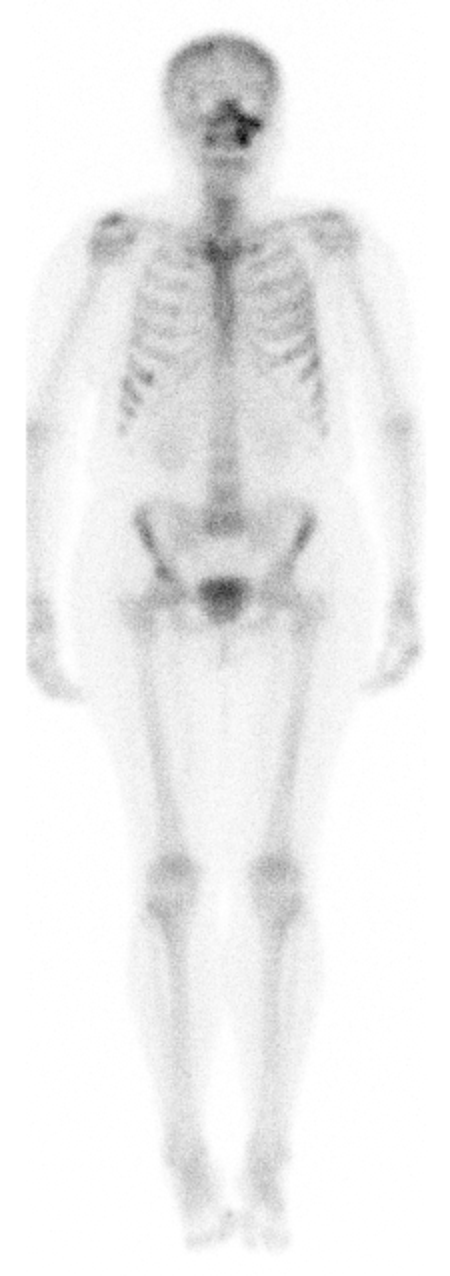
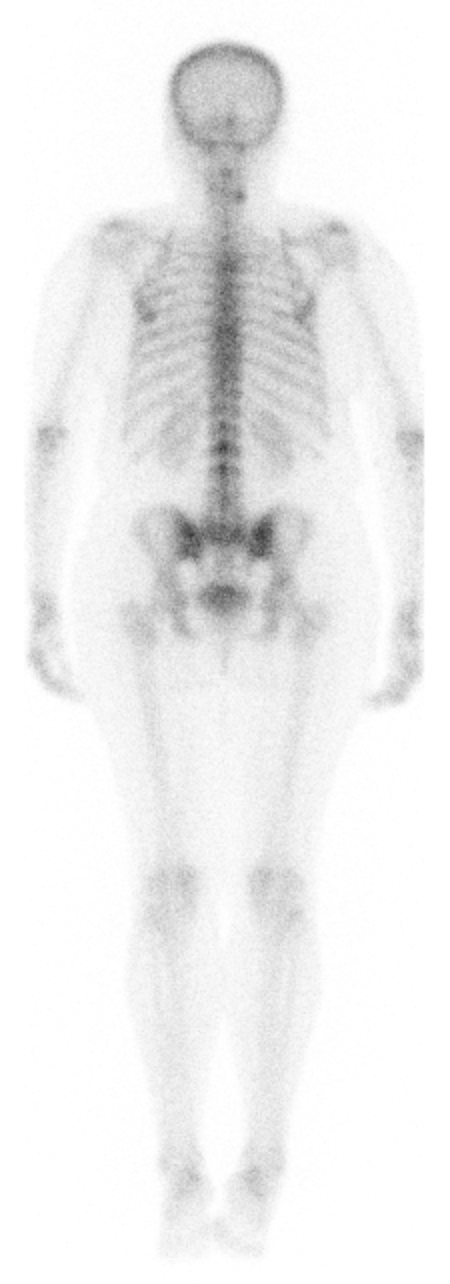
Bone scintigraphy of the whole body.
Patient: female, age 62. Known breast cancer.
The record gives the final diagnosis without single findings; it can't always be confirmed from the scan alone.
{"views": ["anterior", "posterior"], "diagnosis": "no bone metastases"}